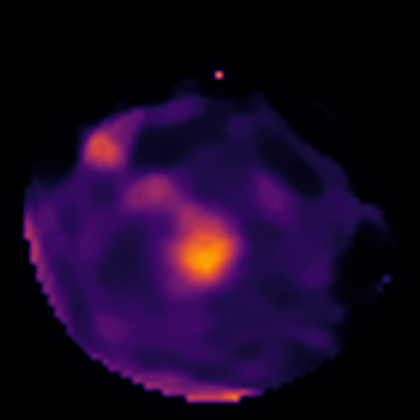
Cardiac SPECT, 99mTc-sestamibi.
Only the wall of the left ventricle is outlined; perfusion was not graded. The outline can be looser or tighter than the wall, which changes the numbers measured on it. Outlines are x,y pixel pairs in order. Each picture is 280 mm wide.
The front of the chest is at the top and the patient's left on the right.
Transaxial slice 1 of 7, from the top down, 12 mm apart.
Wall outline [199,224,218,228,233,243,227,266,212,281,195,281,180,266,180,243,187,230].
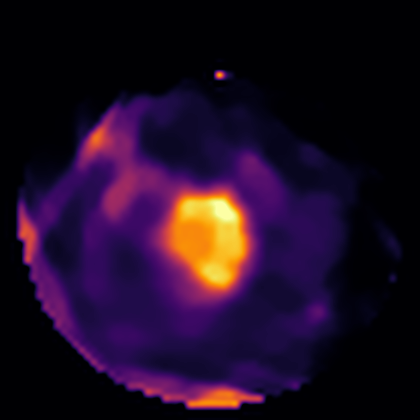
Slice 2.
Wall outline [183,192,230,192,245,207,251,254,237,281,224,293,204,291,188,275,185,266,175,261,162,236,168,207].
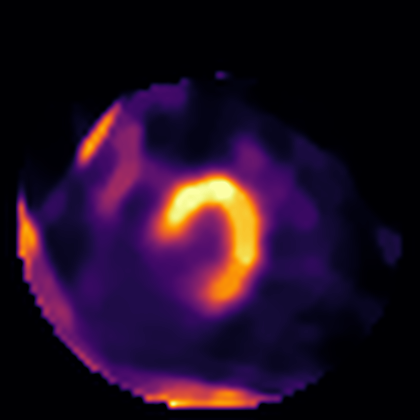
Slice 3.
Wall outline [195,174,230,174,255,192,257,212,263,219,263,230,257,237,257,266,245,279,245,290,236,299,225,299,218,305,206,299,204,285,222,266,220,222,207,215,188,228,181,239,165,239,156,230,156,219,170,192].
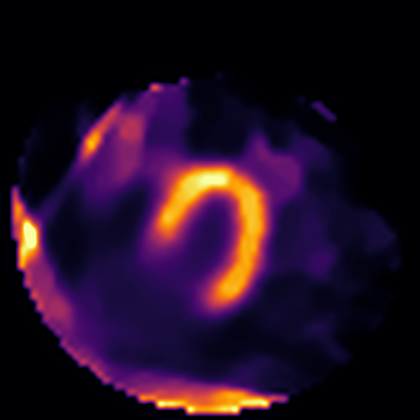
Slice 4.
Wall outline [195,162,206,162,213,168,236,168,263,190,263,242,257,249,257,272,249,287,224,305,216,303,210,291,228,266,228,255,234,248,230,235,240,229,232,204,224,197,207,197,170,239,156,230,156,213,168,194,168,183].
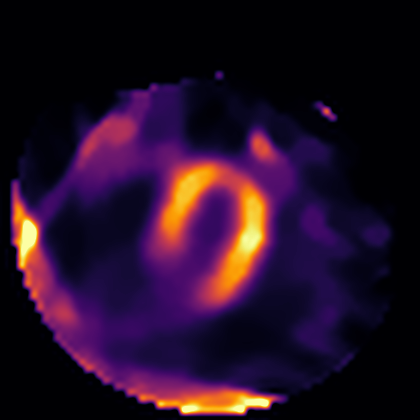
Slice 5.
Wall in 2 pieces: [195,162,218,162,227,176,199,198,185,225,185,236,171,245,162,236,162,207,168,200,175,170]; [238,180,248,180,263,195,263,248,237,293,230,299,214,299,210,295,210,279,234,230,234,184].
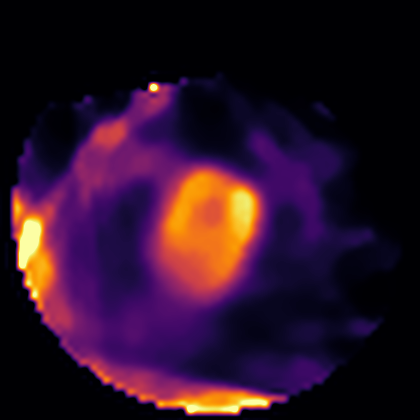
Slice 6.
Wall outline [195,168,212,168,231,180,242,180,255,187,257,206,263,213,257,236,239,272,224,287,201,287,189,281,162,254,162,213,176,186].
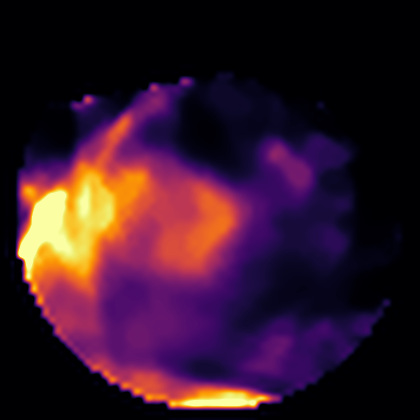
Slice 7.
Wall outline [196,186,218,192,231,204,233,230,211,252,203,267,183,269,174,260,174,250,186,241,182,223,192,217,192,190].
Volume of the experts' 3D outline of the wall: 224 mL.